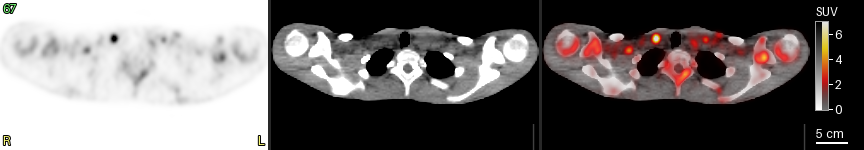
Axial 18F-FDG PET/CT slices; each shows PET in inverted grey, CT and fused PET/CT.
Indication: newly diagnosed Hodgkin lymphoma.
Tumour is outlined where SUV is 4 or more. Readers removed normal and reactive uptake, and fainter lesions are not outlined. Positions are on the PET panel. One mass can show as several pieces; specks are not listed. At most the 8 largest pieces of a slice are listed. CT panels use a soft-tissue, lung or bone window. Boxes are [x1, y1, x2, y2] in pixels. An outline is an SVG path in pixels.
Slice 67, lower neck and thoracic inlet: tumour on the right, box [111, 34, 118, 43], SUVmax 9.0.
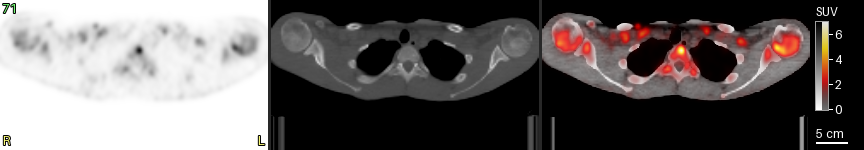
Slice 71, lower neck and thoracic inlet:
- In bone, near the midline, box [137, 46, 142, 54], SUVmax 6.7
- In bone, on the left, box [232, 45, 242, 53], SUVmax 5.1
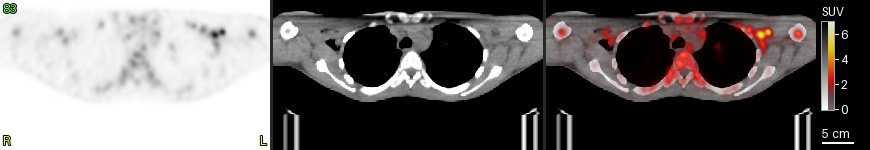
Slice 83, chest: tumour in the axilla, on the left, box [212, 29, 224, 38], SUVmax 6.4.
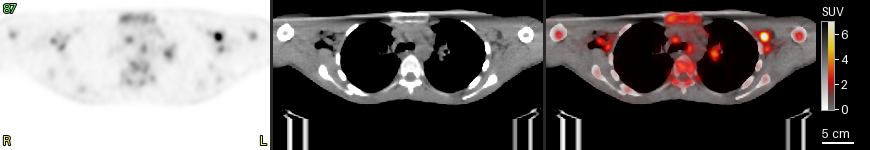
Slice 87, chest: tumour in the axilla, on the left, box [214, 33, 222, 41], SUVmax 10.2.
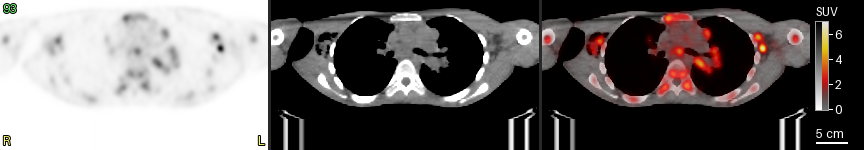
Slice 93, chest: tumour in the axilla, on the left, box [218, 45, 224, 51], SUVmax 7.1.
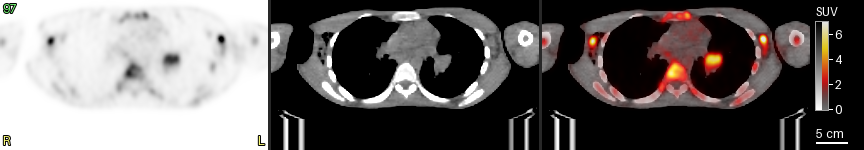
Slice 97, chest:
- On the right, box [48, 38, 55, 45], SUVmax 7.2
- In bone, near the midline, box [126, 65, 138, 77], SUVmax 6.2
- On the left, box [164, 55, 179, 63], SUVmax 5.8
- On the left, box [218, 36, 225, 43], SUVmax 9.6
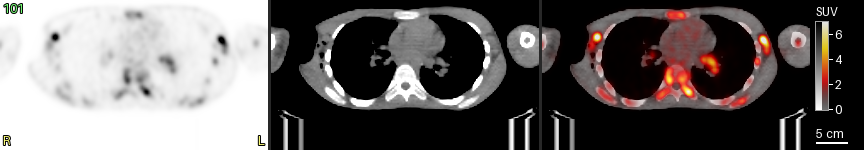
Slice 101, chest:
- On the right, box [51, 33, 58, 41], SUVmax 9.2
- In bone, near the midline, box [125, 74, 130, 82], SUVmax 5.5
- In bone, on the left, box [142, 87, 150, 96], SUVmax 7.3
- On the left, box [166, 60, 172, 65], SUVmax 4.7
- On the left, box [218, 36, 227, 46], SUVmax 9.8
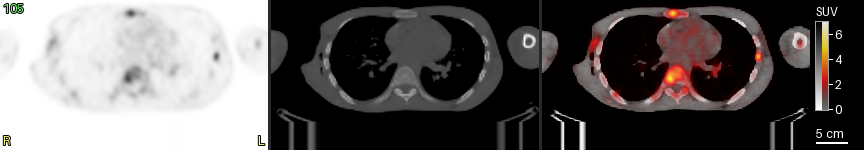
Slice 105, diaphragm: tumour in bone, near the midline, box [126, 74, 131, 82], SUVmax 5.1.
These slices show tumour from the thoracic inlet to the diaphragm, partly in bone and the axilla, on both sides; the highest SUV on them is 10.2.